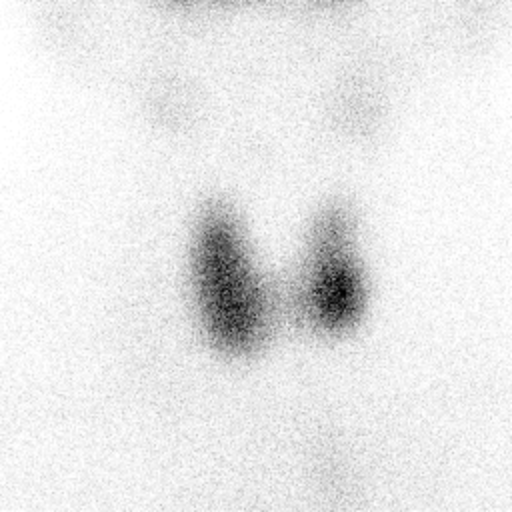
Anterior.
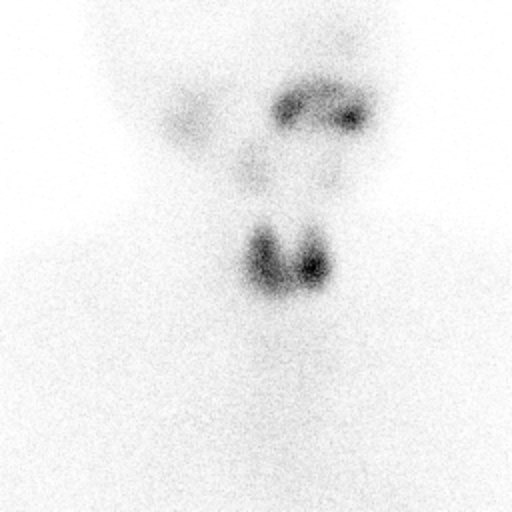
RAO.
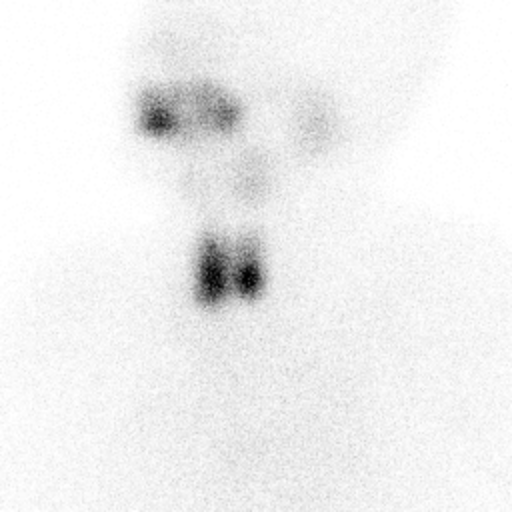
LAO.
Tc-99m pertechnetate thyroid scan.
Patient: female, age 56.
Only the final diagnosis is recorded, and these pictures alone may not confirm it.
Final read: diffuse goiter.